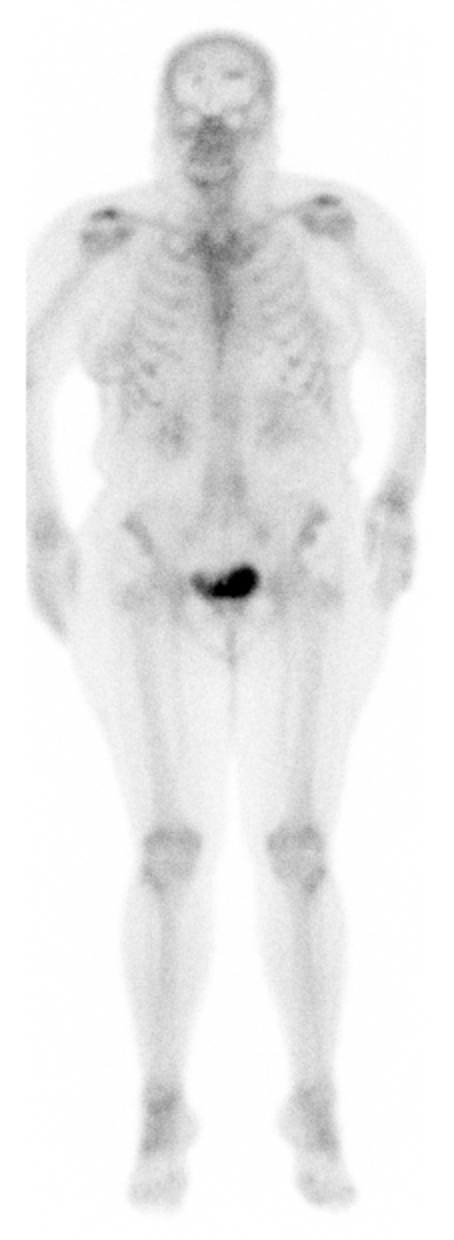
Anterior.
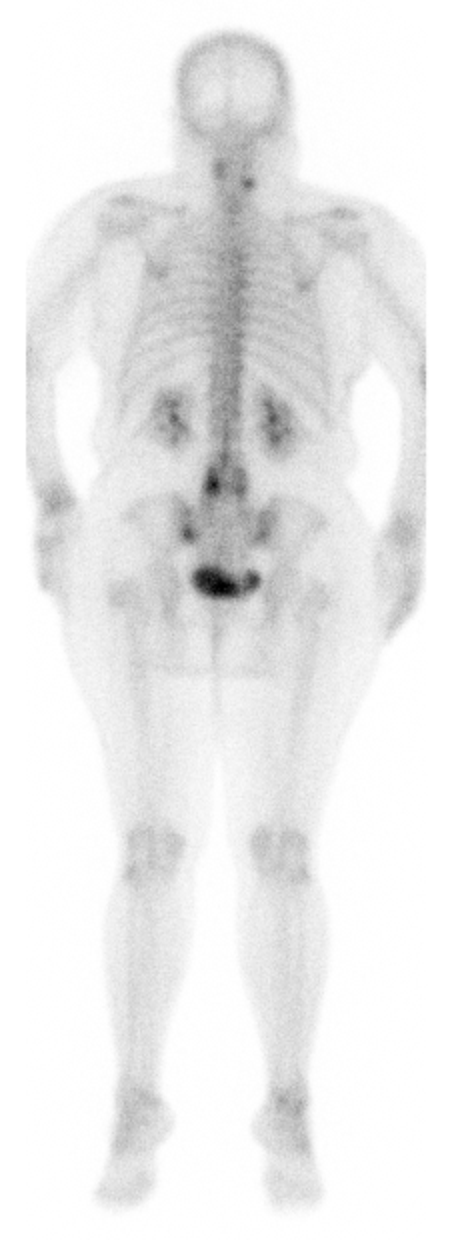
Posterior.
Whole-body bone scintigraphy with Tc-99m MDP.
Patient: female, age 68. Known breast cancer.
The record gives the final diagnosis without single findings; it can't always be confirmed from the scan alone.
Final read: no bone metastases.